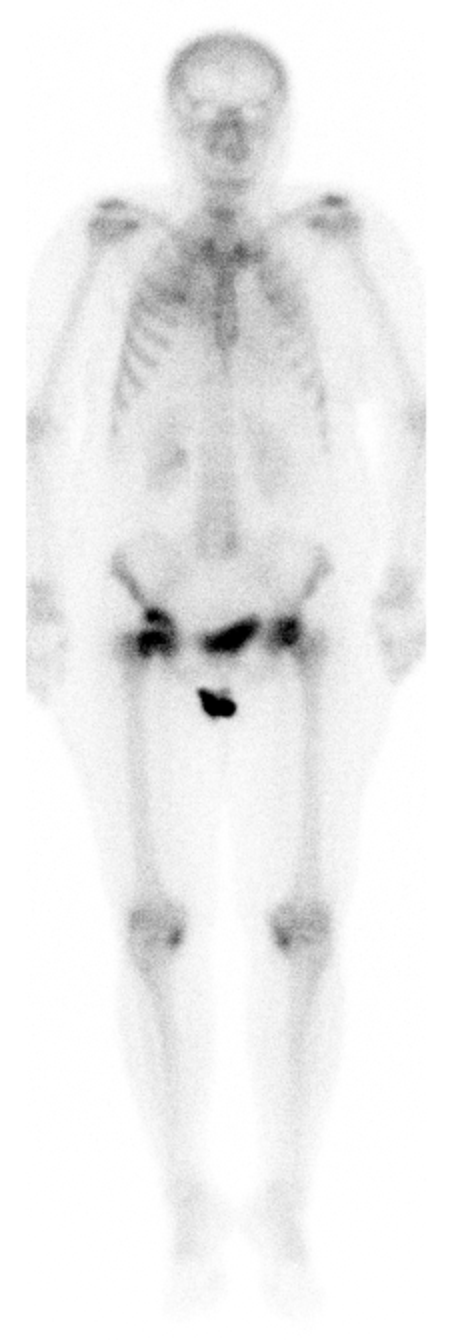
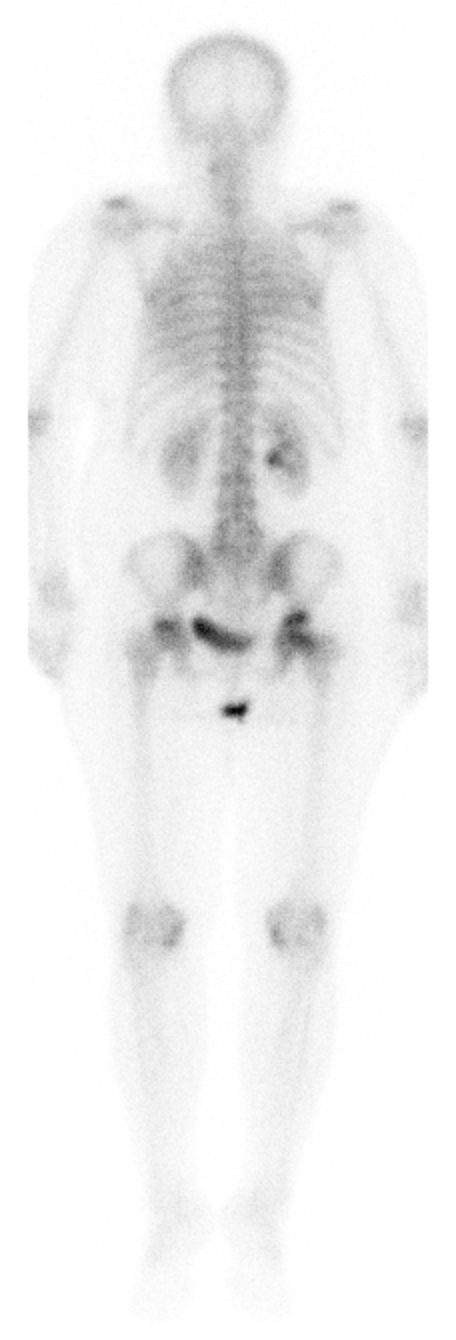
Planar whole-body bone scan, 99mTc-MDP.
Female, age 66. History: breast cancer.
Anterior and posterior views.
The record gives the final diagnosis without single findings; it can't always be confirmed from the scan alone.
Impression: no bone metastases.